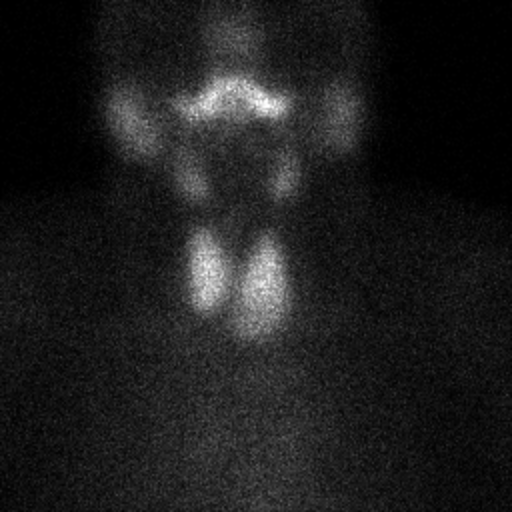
Anterior projection.
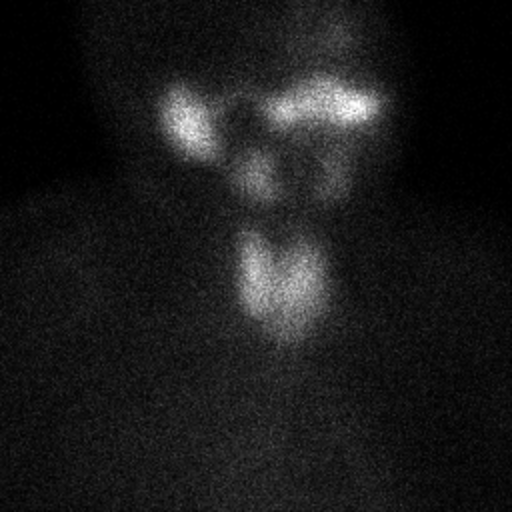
Right anterior oblique (RAO) projection.
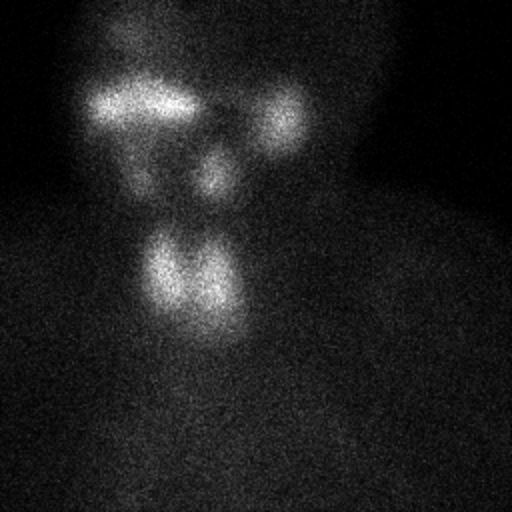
Left anterior oblique (LAO) projection.
Tc-99m pertechnetate thyroid scan.
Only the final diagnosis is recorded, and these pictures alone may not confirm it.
Impression: multinodular goiter.